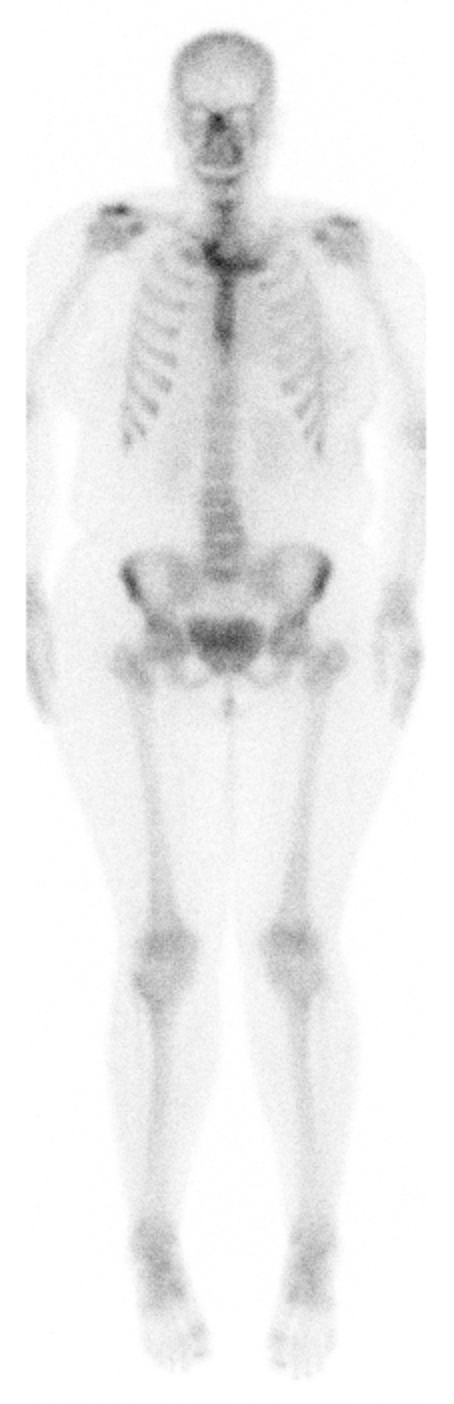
Anterior projection.
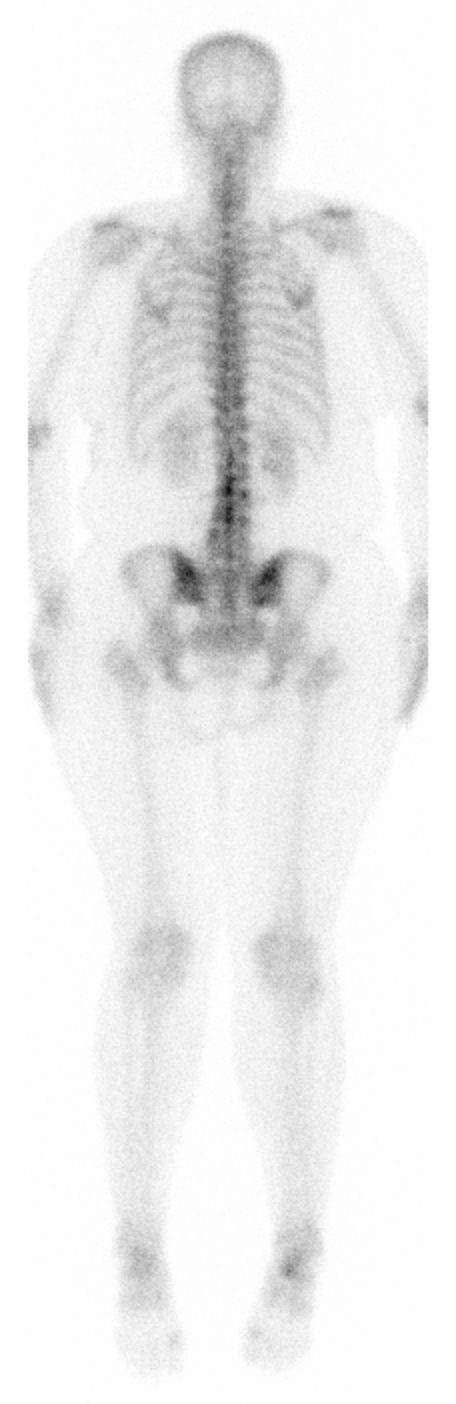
Posterior projection.
Planar whole-body bone scan, 99mTc-MDP.
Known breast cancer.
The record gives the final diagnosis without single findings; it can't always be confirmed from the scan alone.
{"views": ["anterior", "posterior"], "diagnosis": "no bone metastases"}